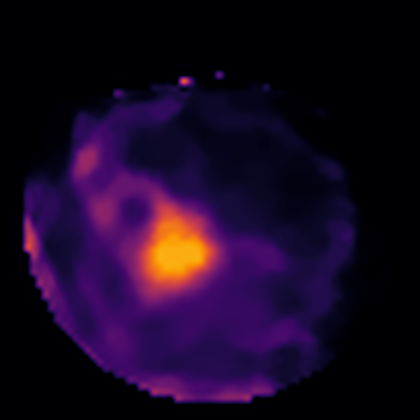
Myocardial perfusion SPECT with Tc-99m sestamibi.
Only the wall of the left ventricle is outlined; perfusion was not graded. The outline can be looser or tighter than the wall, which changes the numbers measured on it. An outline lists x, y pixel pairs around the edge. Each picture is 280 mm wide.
The front of the chest is at the top and the patient's left on the right.
Transaxial slice 1 of 6, from the top down, 12 mm apart.
Wall outline [160, 204, 189, 211, 215, 243, 213, 263, 182, 287, 153, 287, 138, 266, 138, 255, 150, 236, 150, 225].
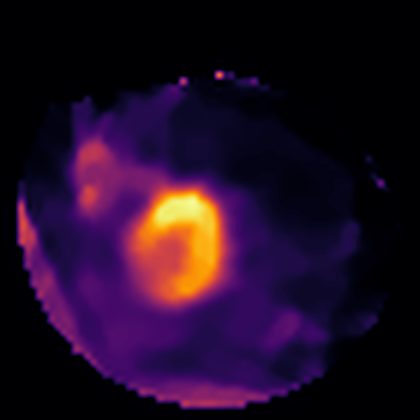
Slice 2.
Wall outline [165, 186, 207, 187, 227, 219, 227, 260, 221, 267, 221, 278, 194, 299, 162, 297, 150, 284, 150, 273, 132, 248, 132, 225].
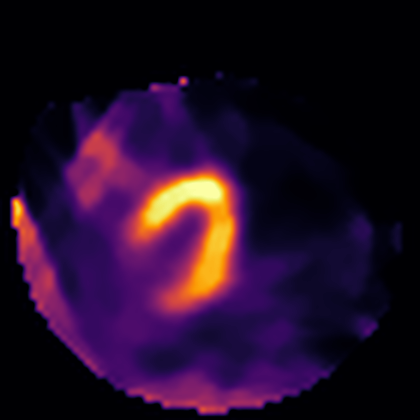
Slice 3.
Wall outline [195, 168, 212, 168, 233, 189, 233, 260, 227, 267, 227, 284, 221, 291, 188, 305, 171, 305, 164, 295, 173, 291, 186, 272, 204, 219, 189, 209, 152, 239, 134, 238, 132, 219, 156, 182, 188, 174].
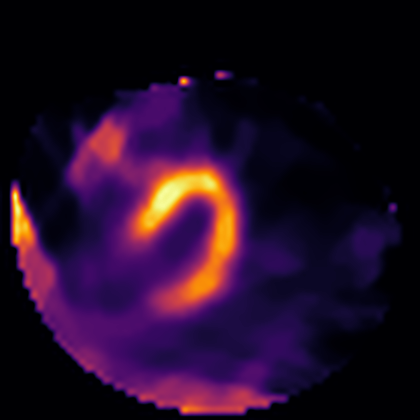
Slice 4.
Wall outline [165, 168, 217, 168, 233, 195, 233, 260, 219, 287, 194, 305, 177, 305, 170, 295, 204, 260, 204, 243, 210, 236, 209, 200, 195, 197, 182, 204, 173, 219, 162, 223, 146, 239, 132, 235, 132, 219, 150, 183].
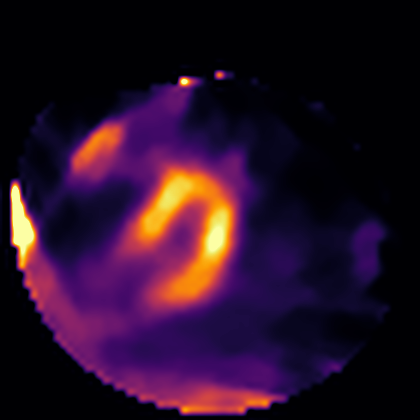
Slice 5.
Wall outline [166, 168, 200, 168, 215, 176, 233, 201, 233, 248, 213, 287, 200, 299, 189, 299, 182, 305, 171, 305, 158, 298, 156, 285, 169, 266, 179, 262, 192, 248, 197, 218, 180, 217, 171, 233, 152, 251, 136, 251, 132, 247, 132, 225].
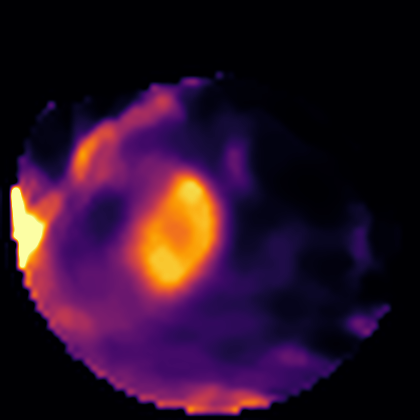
Slice 6.
Wall outline [172, 174, 200, 174, 215, 189, 221, 201, 221, 248, 207, 269, 182, 293, 153, 293, 132, 260, 132, 237, 138, 230, 138, 219, 154, 203].
Outlined in 3D, the left ventricular wall measures 245 mL.